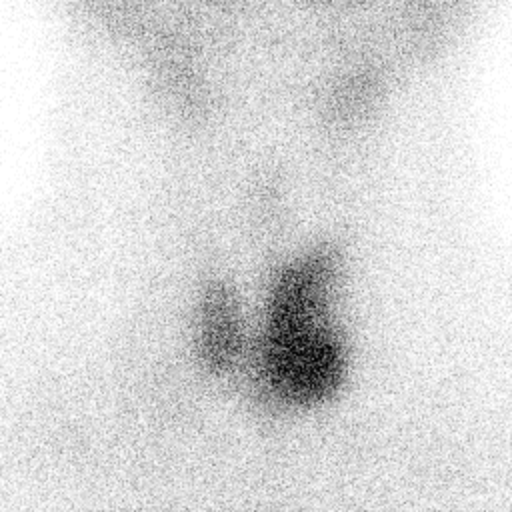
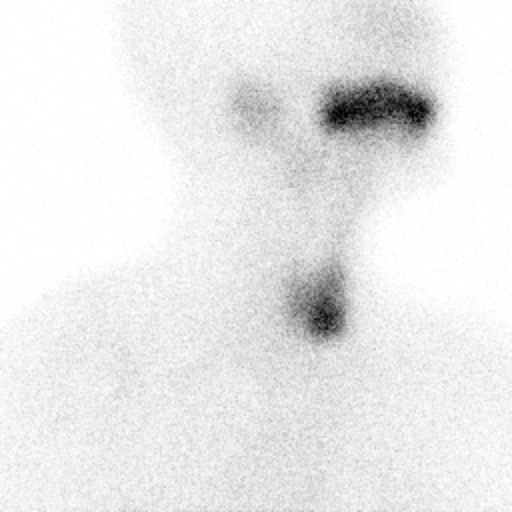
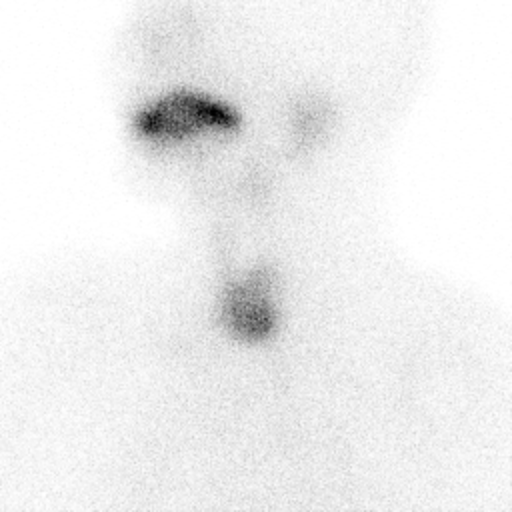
Tc-99m pertechnetate thyroid scan.
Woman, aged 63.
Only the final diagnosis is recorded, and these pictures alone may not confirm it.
{"views": ["anterior", "right anterior oblique", "left anterior oblique"], "diagnosis": "multinodular goiter"}